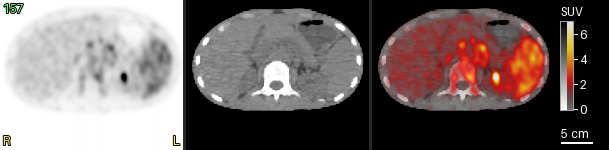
Axial 18F-FDG PET/CT slices; each shows PET in inverted grey, CT and fused PET/CT.
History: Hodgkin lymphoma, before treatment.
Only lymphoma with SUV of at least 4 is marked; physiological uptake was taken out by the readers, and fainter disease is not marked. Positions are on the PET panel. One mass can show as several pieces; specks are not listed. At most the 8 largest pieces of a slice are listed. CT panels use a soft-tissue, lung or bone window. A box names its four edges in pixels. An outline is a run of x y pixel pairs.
Slice 157, abdomen: tumour in bone, near the midline, box left=96, top=75, right=99, bottom=79, SUVmax 4.3; on the left, box left=108, top=46, right=113, bottom=51, SUVmax 4.8; in the spleen, box left=144, top=62, right=149, bottom=67, SUVmax 4.3; in the spleen, box left=149, top=86, right=156, bottom=91, SUVmax 4.5; in the spleen, box left=159, top=53, right=162, bottom=62, SUVmax 4.6.
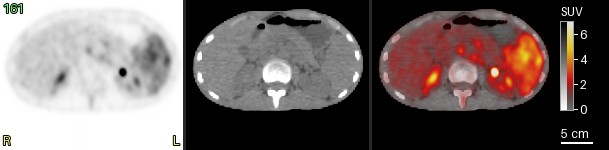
Slice 161, abdomen: tumour on the left, box left=147, top=44, right=157, bottom=63, SUVmax 5.2; on the left, box left=164, top=57, right=169, bottom=65, SUVmax 5.0.
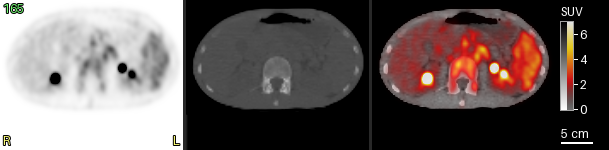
Slice 165, abdomen: tumour in bone, near the midline, box left=84, top=61, right=89, bottom=68, SUVmax 4.6; on the left, box left=108, top=48, right=113, bottom=53, SUVmax 4.9.
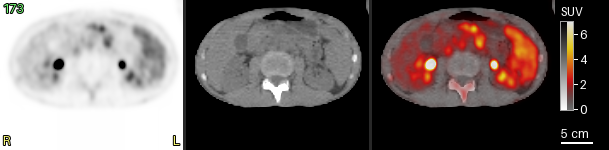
Slice 173, abdomen: tumour on the left, box left=99, top=26, right=104, bottom=32, SUVmax 5.3; on the left, box left=104, top=40, right=109, bottom=46, SUVmax 4.9.
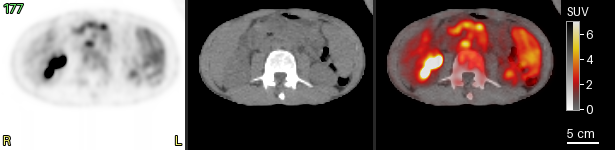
Slice 177, abdomen: tumour on the right, box left=79, top=26, right=86, bottom=33, SUVmax 4.7; near the midline, box left=86, top=41, right=94, bottom=48, SUVmax 6.0; near the midline, box left=87, top=22, right=98, bottom=27, SUVmax 5.1; on the left, box left=99, top=24, right=106, bottom=31, SUVmax 6.4.
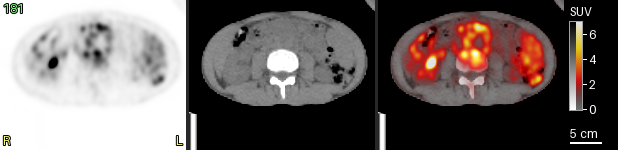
Slice 181, abdomen: tumour near the midline, box left=87, top=39, right=90, bottom=46, SUVmax 4.9; near the midline, box left=90, top=34, right=95, bottom=38, SUVmax 4.3; in bone, near the midline, box left=92, top=50, right=102, bottom=64, SUVmax 7.1; on the left, box left=96, top=24, right=109, bottom=33, SUVmax 7.0; on the left, box left=154, top=76, right=164, bottom=84, SUVmax 5.4.
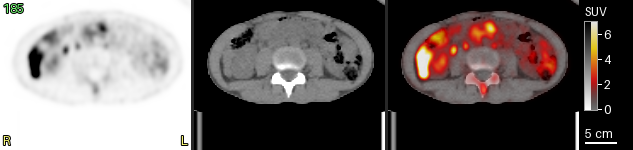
Slice 185, abdomen: tumour near the midline, box left=99, top=24, right=107, bottom=33, SUVmax 6.6.
On these slices: tumour at the level of the abdomen, partly in bone, on both sides, SUVmax 7.1.